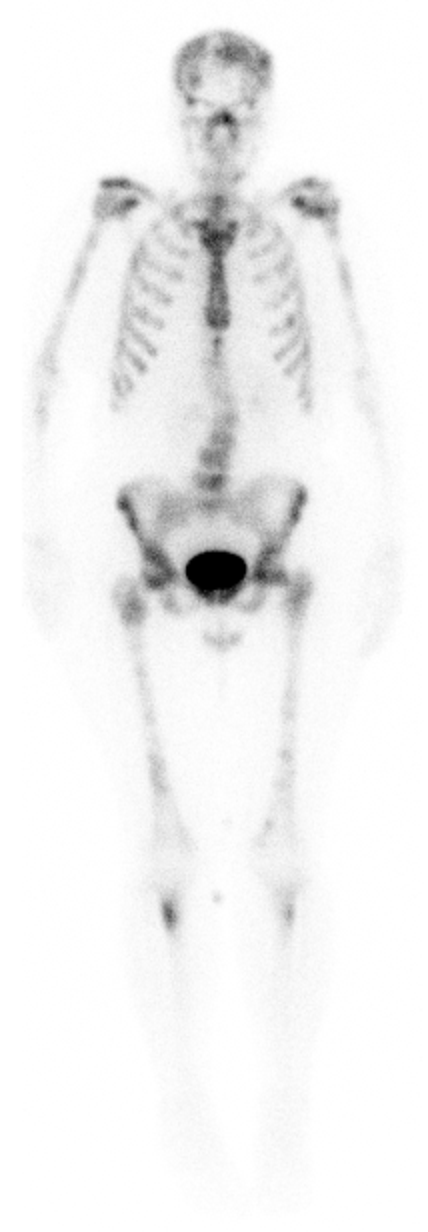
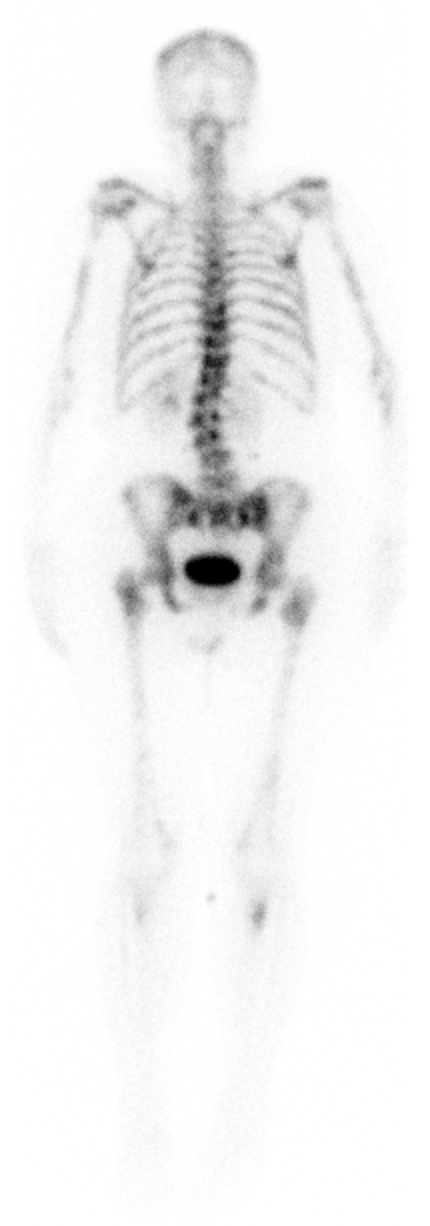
Whole-body bone scintigraphy with Tc-99m MDP.
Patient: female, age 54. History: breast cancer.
Anterior and posterior views.
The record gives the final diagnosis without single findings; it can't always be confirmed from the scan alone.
Conclusion: bone metastases.